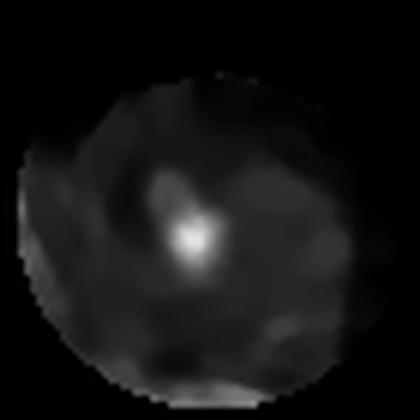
Tc-99m MIBI myocardial perfusion SPECT at rest, CZT camera.
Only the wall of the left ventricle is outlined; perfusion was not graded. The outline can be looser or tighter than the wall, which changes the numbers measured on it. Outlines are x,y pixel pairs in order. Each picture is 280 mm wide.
The front of the chest is at the top and the patient's left on the right.
Transaxial slice 1 of 6, from the top down, 12 mm apart.
Wall outline [183,210,206,210,221,225,221,248,200,269,186,267,168,242,168,225].
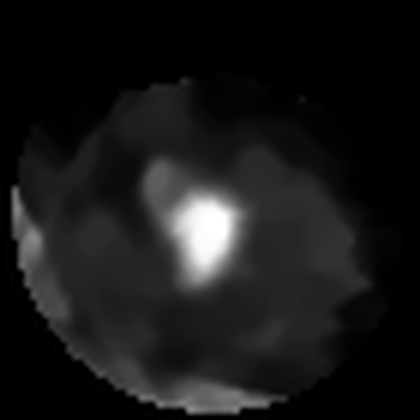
Slice 2.
Wall outline [189,192,224,192,245,213,233,260,215,279,200,287,186,278,186,267,168,236,168,213].
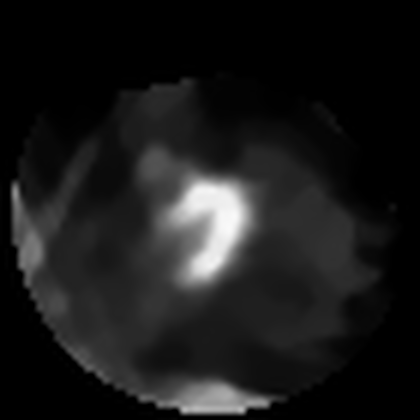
Slice 3.
Wall outline [190,174,236,180,251,195,251,230,239,243,239,254,215,279,200,287,189,287,180,278,180,267,192,248,191,236,162,223,162,213,178,197].
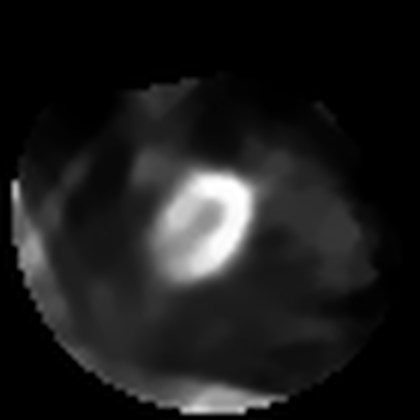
Slice 4.
Wall outline [190,168,230,168,257,189,257,218,239,254,221,273,206,281,174,279,168,272,167,254,156,247,156,219].
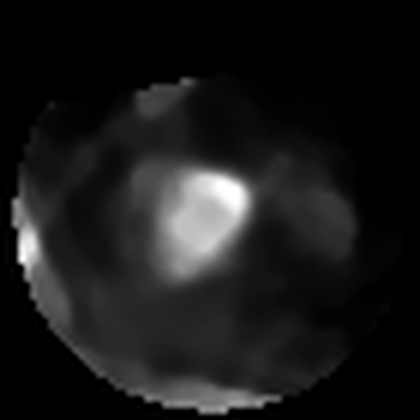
Slice 5.
Wall outline [189,168,218,168,225,174,239,176,251,189,251,212,225,256,178,281,168,266,162,213,180,177].
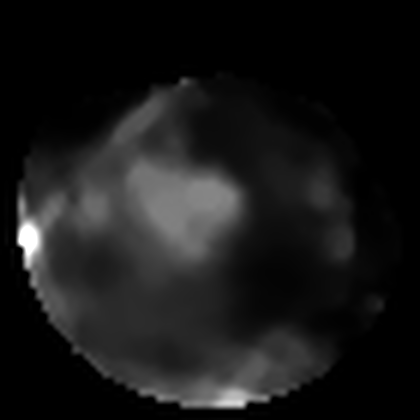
Slice 6.
Wall outline [189,180,218,180,233,188,239,200,231,215,224,221,201,221,186,213,180,206,180,189].
Volume of the experts' 3D outline of the wall: 174 mL.